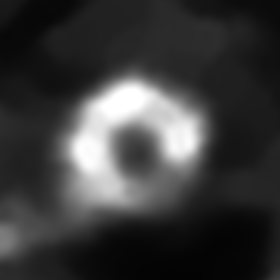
Tc-99m MIBI myocardial perfusion SPECT at rest, CZT camera.
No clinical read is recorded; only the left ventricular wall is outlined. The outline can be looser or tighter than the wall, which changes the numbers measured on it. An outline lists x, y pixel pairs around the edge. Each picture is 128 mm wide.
On short-axis slices the anterior wall is at the top and the septum on the left; the apex points right on the vertical and up on the horizontal long axis.
Apical short-axis slice.
Wall outline [130, 65, 153, 79, 179, 86, 201, 103, 213, 127, 206, 138, 207, 155, 199, 165, 198, 176, 170, 204, 141, 205, 128, 214, 101, 214, 89, 220, 74, 213, 64, 201, 55, 156, 56, 139, 82, 95]; cavity [136, 144, 146, 148, 147, 159, 144, 165, 134, 168, 129, 156].
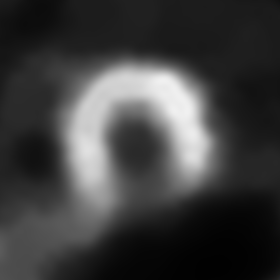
Mid-ventricular short-axis slice.
Wall outline [111, 55, 148, 56, 179, 65, 210, 92, 217, 114, 223, 169, 187, 197, 140, 198, 124, 207, 111, 222, 104, 223, 84, 215, 69, 190, 56, 126, 58, 103, 76, 72]; cavity [124, 127, 145, 127, 157, 138, 160, 151, 152, 178, 127, 177, 112, 144].
Mean counts as a share of the ventricle's peak: anterior wall 63%, lateral wall 61%, inferior wall 34% and septum 64%.
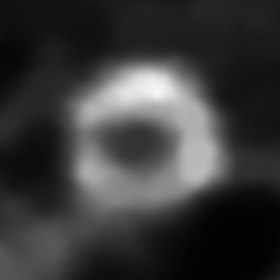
Short axis, basal third.
Wall outline [136, 56, 173, 57, 199, 78, 223, 123, 232, 166, 224, 178, 198, 196, 168, 208, 159, 216, 101, 216, 78, 205, 72, 185, 68, 155, 76, 136, 72, 96, 101, 66, 117, 65]; cavity [130, 127, 150, 128, 156, 136, 155, 152, 137, 162, 124, 162, 113, 151, 116, 134].
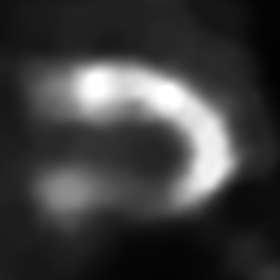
Vertical long axis.
Wall outline [82, 56, 96, 62, 130, 56, 156, 67, 170, 67, 206, 86, 233, 114, 242, 157, 233, 179, 210, 198, 165, 208, 155, 208, 132, 197, 101, 203, 88, 215, 61, 221, 45, 214, 32, 191, 35, 177, 41, 172, 68, 161, 83, 162, 146, 186, 162, 182, 182, 156, 179, 145, 160, 129, 136, 124, 98, 131, 44, 116, 31, 96, 35, 77, 47, 67, 57, 68].
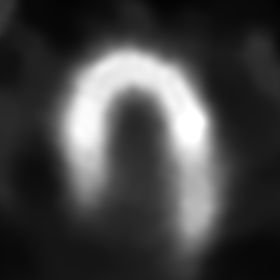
Horizontal long-axis slice.
Wall outline [124, 38, 163, 48, 193, 64, 204, 101, 220, 131, 217, 142, 226, 166, 226, 204, 220, 226, 211, 234, 208, 244, 187, 257, 178, 254, 163, 226, 165, 211, 158, 198, 160, 184, 156, 176, 159, 146, 147, 109, 131, 105, 123, 112, 112, 148, 116, 183, 106, 201, 88, 210, 77, 205, 58, 161, 61, 150, 49, 124, 65, 73, 85, 60, 93, 49].
Outlined in 3D, the left ventricular wall measures 301 mL.